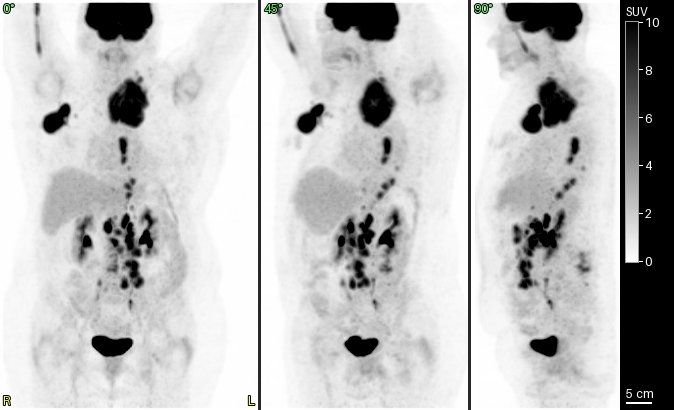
Whole-body FDG PET MIP from 3 directions, grey scale SUV 0 to 10.
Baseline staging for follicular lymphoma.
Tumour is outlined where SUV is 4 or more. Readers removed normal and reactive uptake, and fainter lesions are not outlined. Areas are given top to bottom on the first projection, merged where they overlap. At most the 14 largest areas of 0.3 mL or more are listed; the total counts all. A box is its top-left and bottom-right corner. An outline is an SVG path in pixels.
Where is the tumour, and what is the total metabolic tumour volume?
1. Outline M139 76L134 81L131 78L124 79L117 89L107 98L109 120L114 125L120 123L134 129L139 128L144 121V111L150 105L146 95L149 90H145L142 86L144 78Z: from the neck to the chest, mainly on the left, crossing the midline, 255 mL, SUVmax 14.9.
2. Outline M63 103L57 111L44 116L42 129L47 134H55L63 126L68 124L70 105Z: in the axilla, on the right, 59 mL, SUVmax 18.3.
3. Outline M120 136L117 141L121 154L120 162L125 166L128 161V137Z: in the mediastinum, on the left, 12 mL, SUVmax 14.2.
4. Outline M132 177L123 184V188L127 192L125 199L129 201L134 194V186L136 184V179Z: from the diaphragm to the abdomen, on the left, 9.3 mL, SUVmax 9.2.
5. Outline M126 213L121 217L118 228L115 224L117 216L108 217L103 222V231L105 234L110 236L112 233L113 234L112 237H107L109 243H119V239L116 238L122 237L124 243H140V239L136 237V229L130 219V214Z: at the level of the abdomen, mainly on the left, crossing the midline, 66 mL, SUVmax 20.8.
6. Outline M110 244L109 252H114L109 255L113 260L107 266V273L117 274L119 264L117 258L126 257L127 258L122 262L121 269L127 271V275L121 277L119 287L122 290L128 289L132 282L135 289L139 290L142 288L144 286V278L140 275V263L136 259L142 256L140 245L126 244L124 246L122 244Z: from the abdomen to the pelvis, on the left, 70 mL, SUVmax 12.8.
Total metabolic tumour volume: 471 mL. SUVmax 20.8. Disease on both sides of the diaphragm.